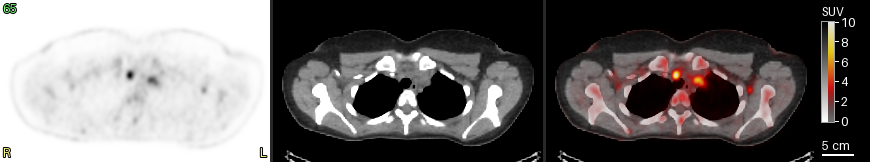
PET/CT with FDG, axial slices, top to bottom.
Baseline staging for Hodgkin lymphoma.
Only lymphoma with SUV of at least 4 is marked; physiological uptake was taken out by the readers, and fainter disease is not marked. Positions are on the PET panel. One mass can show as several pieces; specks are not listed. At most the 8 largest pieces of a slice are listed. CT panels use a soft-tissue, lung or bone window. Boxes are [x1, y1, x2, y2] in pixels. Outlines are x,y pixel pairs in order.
Slice 65, chest: tumour in the mediastinum, near the midline, box [126, 70, 135, 80], SUVmax 9.7; in the mediastinum, on the left, box [147, 77, 159, 85], SUVmax 6.9.
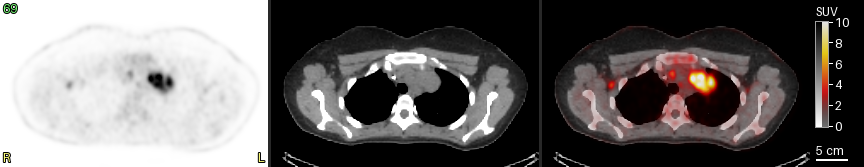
Slice 69, chest: tumour in the mediastinum, on the left, outline [150,72,147,75,147,82,154,89,167,94,174,87,174,80,170,75,165,77,162,72], SUVmax 12.0.
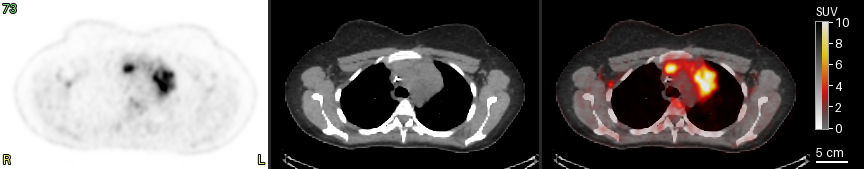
Slice 73, chest: tumour in the mediastinum, near the midline, box [123, 63, 138, 73], SUVmax 10.2; in the mediastinum, on the left, outline [161,65,153,72,152,67,149,67,149,72,152,73,150,78,155,85,157,95,159,97,166,97,176,86,174,84,174,72], SUVmax 12.8.
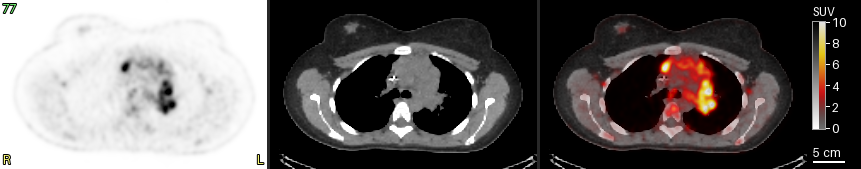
Slice 77, chest: tumour in the mediastinum, near the midline, box [122, 60, 132, 73], SUVmax 11.6; in the mediastinum, on the left, box [137, 61, 154, 68], SUVmax 4.8; on the left, outline [164,79,161,82,157,96,155,97,154,94,147,94,147,99,153,99,159,111,163,114,168,114,176,108,176,101,173,98,173,84,171,80], SUVmax 12.9; on the left, outline [160,61,156,67,157,73,159,75,169,75,168,70,164,68,164,63], SUVmax 6.4.
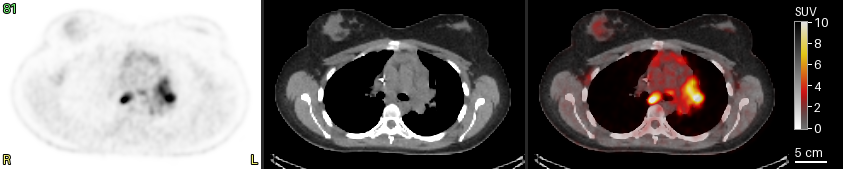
Slice 81, chest: tumour in the mediastinum, near the midline, box [119, 92, 133, 104], SUVmax 15.4; in the mediastinum, on the left, box [138, 90, 146, 96], SUVmax 5.5; on the left, outline [164,77,159,80,155,86,155,99,159,101,159,106,166,104,170,106,176,102,176,94,171,90,169,81,167,77], SUVmax 11.7.
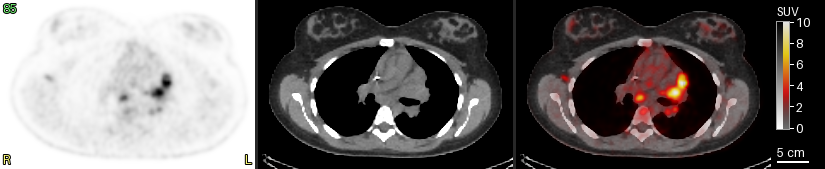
Slice 85, chest: tumour in the mediastinum, near the midline, box [120, 94, 128, 101], SUVmax 6.9; on the left, outline [165,73,161,79,161,86,154,87,151,90,151,97,154,97,158,101,166,95,173,82,171,81,171,77], SUVmax 10.3.
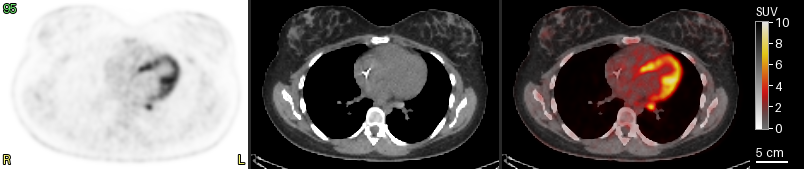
Slice 95, chest: tumour on the left, box [145, 104, 152, 111], SUVmax 7.7.
These slices show tumour at the level of the chest, partly in the mediastinum; the highest SUV on them is 15.4.